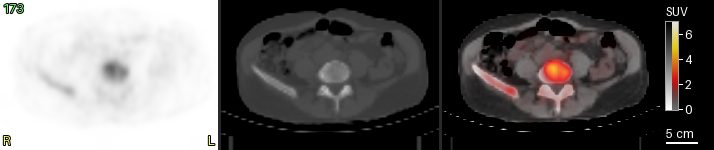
PET/CT with FDG, axial slices, top to bottom.
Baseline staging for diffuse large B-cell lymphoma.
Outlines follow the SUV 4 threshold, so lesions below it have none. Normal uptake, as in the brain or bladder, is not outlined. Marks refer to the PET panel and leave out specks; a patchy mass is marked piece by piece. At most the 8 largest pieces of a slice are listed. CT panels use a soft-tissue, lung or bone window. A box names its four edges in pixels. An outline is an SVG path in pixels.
Slice 173, abdomen: tumour in bone, near the midline, box left=108, top=65, right=115, bottom=73, SUVmax 4.3.
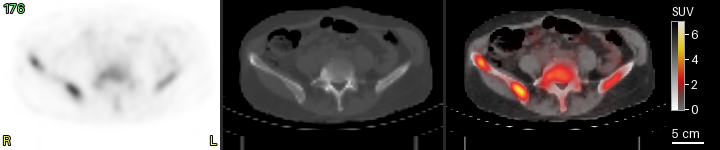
Slice 176, pelvis: tumour in bone, on the right, box left=68, top=85, right=78, bottom=95, SUVmax 5.0.
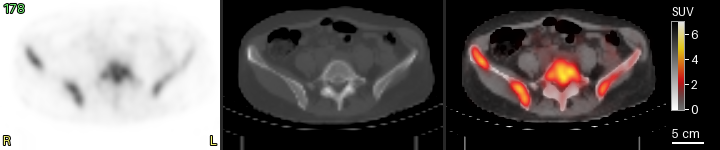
Slice 178, pelvis: tumour in bone, on the right, box left=70, top=85, right=77, bottom=93, SUVmax 4.5; in bone, near the midline, box left=112, top=65, right=128, bottom=80, SUVmax 5.0.
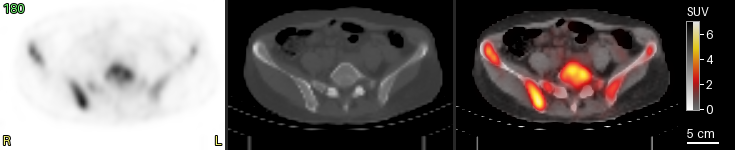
Slice 180, pelvis: tumour in bone, on the right, outline M75 88L77 102L84 108L88 103L80 88Z, SUVmax 6.1; in bone, near the midline, outline M113 65L110 72L113 75H118L123 80H130L133 77L129 70Z, SUVmax 5.3.
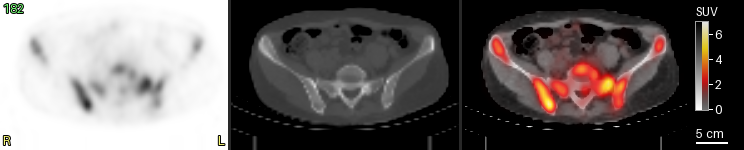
Slice 182, pelvis: tumour in bone, on the right, outline M78 85L80 100L90 111V101Z, SUVmax 6.1; in bone, on the left, box left=140, top=78, right=150, bottom=90, SUVmax 5.5.
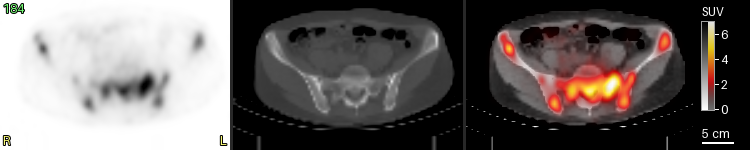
Slice 184, pelvis: tumour in bone, on the right, box left=102, top=85, right=110, bottom=95, SUVmax 4.9; in bone, on the left, outline M146 75L138 83L116 85L115 90L127 99L131 93H136L142 99L155 85L152 75Z, SUVmax 7.4.
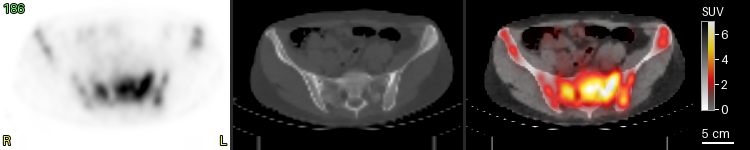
Slice 186, pelvis: tumour on the right, box left=95, top=85, right=108, bottom=100, SUVmax 5.8; in bone, on the left, outline M148 73L139 80L125 78L115 83L117 99L142 100L153 89V74Z, SUVmax 8.1.
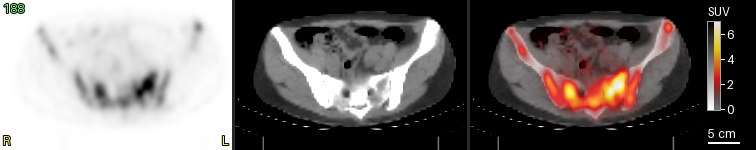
Slice 188, pelvis: tumour in bone, on the right, box left=95, top=85, right=105, bottom=100, SUVmax 5.8; in bone, near the midline, box left=120, top=100, right=127, bottom=105, SUVmax 4.3; on the left, box left=135, top=73, right=155, bottom=100, SUVmax 7.7.
On these slices: tumour from the abdomen to the pelvis, mostly in bone, on both sides, SUVmax 8.1.